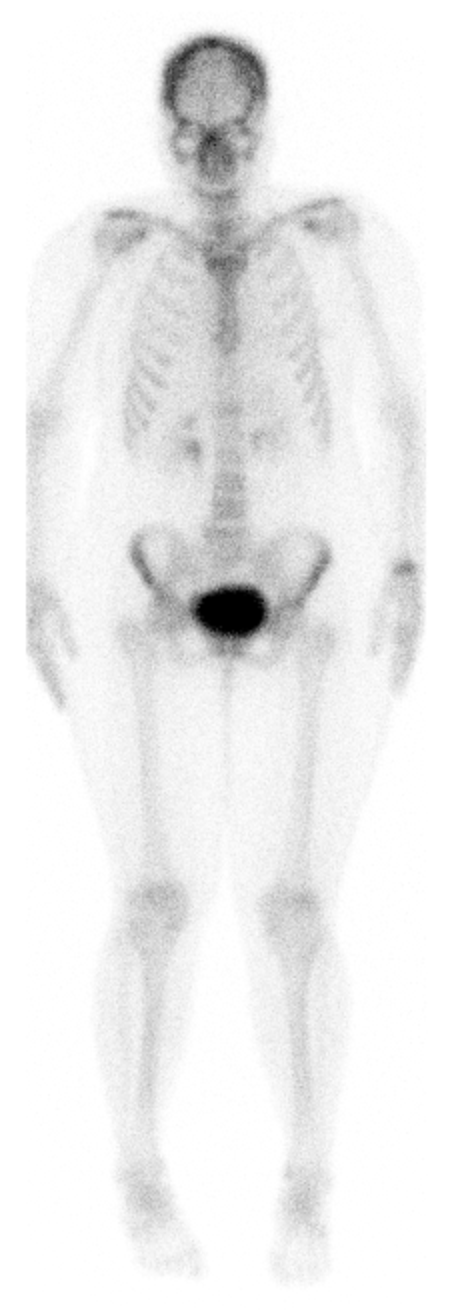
Anterior projection.
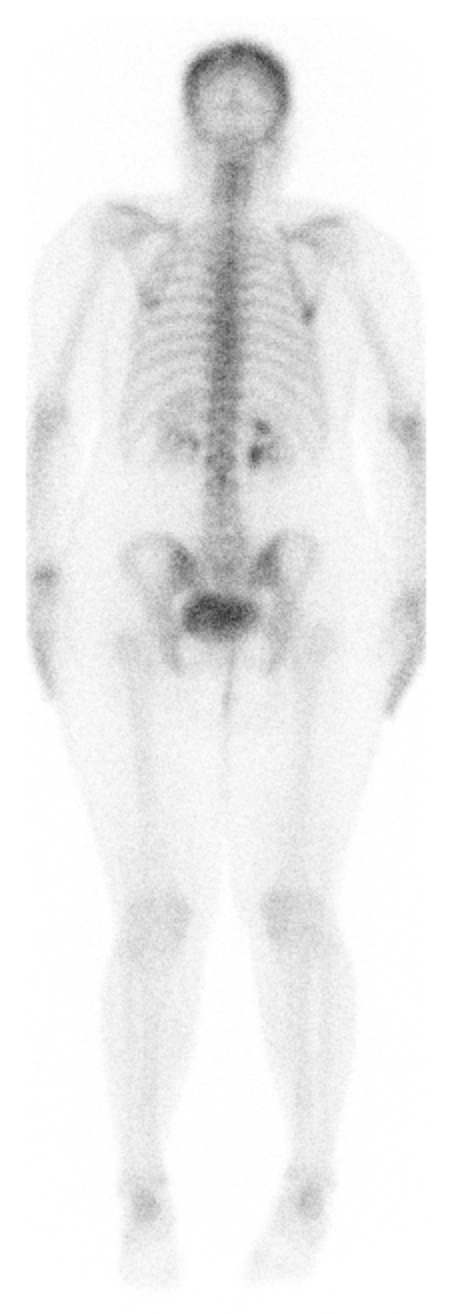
Posterior projection.
Whole-body Tc-99m MDP bone scan.
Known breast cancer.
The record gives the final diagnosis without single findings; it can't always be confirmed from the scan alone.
Diagnosis: no bone metastases.